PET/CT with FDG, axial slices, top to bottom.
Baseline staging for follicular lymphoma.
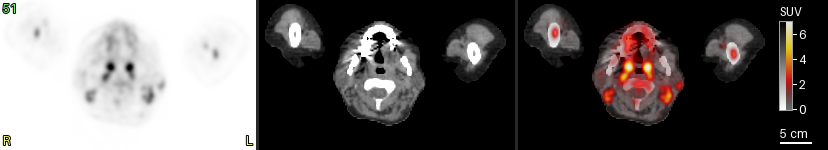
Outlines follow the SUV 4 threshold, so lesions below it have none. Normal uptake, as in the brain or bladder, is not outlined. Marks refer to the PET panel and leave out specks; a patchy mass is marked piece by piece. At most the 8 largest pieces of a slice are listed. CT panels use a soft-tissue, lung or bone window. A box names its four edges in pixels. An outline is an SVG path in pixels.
Slice 51, neck:
- On the right, box left=104, top=73, right=109, bottom=80, SUVmax 5.1
- On the right, box left=108, top=62, right=114, bottom=72, SUVmax 7.8
- On the left, box left=148, top=94, right=152, bottom=101, SUVmax 4.6
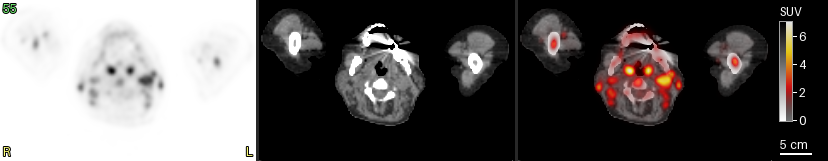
Slice 55, neck:
- On the right, box left=108, top=67, right=116, bottom=74, SUVmax 7.2
- On the left, box left=140, top=77, right=152, bottom=85, SUVmax 5.4
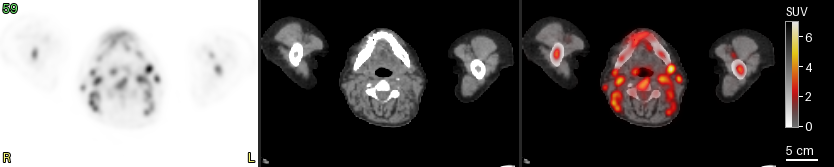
Slice 59, neck: tumour on the left, box left=139, top=77, right=143, bottom=81, SUVmax 4.6.
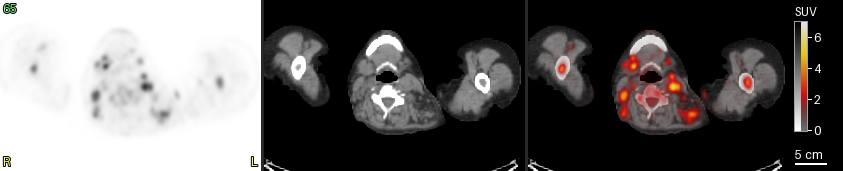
Slice 65, neck: tumour on the left, box left=142, top=84, right=152, bottom=90, SUVmax 5.6.
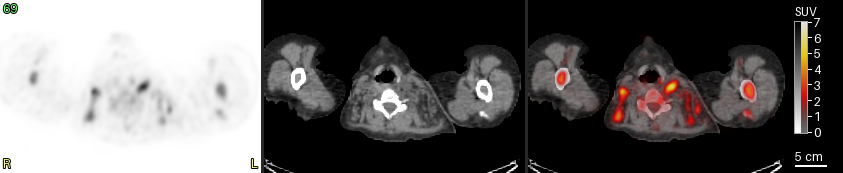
Slice 69, lower neck and thoracic inlet: tumour on the left, box left=140, top=84, right=147, bottom=91, SUVmax 5.9.
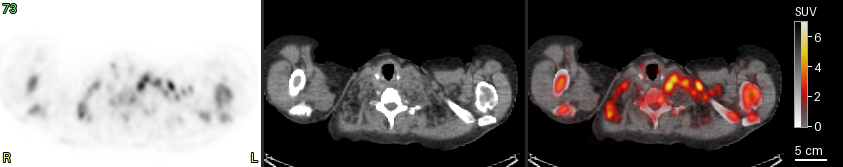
Slice 73, lower neck and thoracic inlet:
- On the left, box left=138, top=77, right=148, bottom=90, SUVmax 6.1
- On the left, box left=155, top=80, right=160, bottom=85, SUVmax 4.6
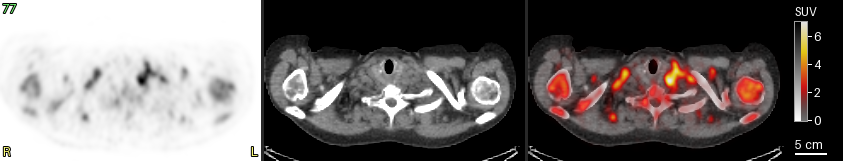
Slice 77, lower neck and thoracic inlet:
- On the left, outline M146 63L145 67L147 68L145 71L138 76V84L140 86H144L147 83L150 75H155Z, SUVmax 7.2
- On the left, box left=160, top=77, right=165, bottom=81, SUVmax 4.8
These slices show tumour from the neck to the thoracic inlet, on both sides; the highest SUV on them is 7.8.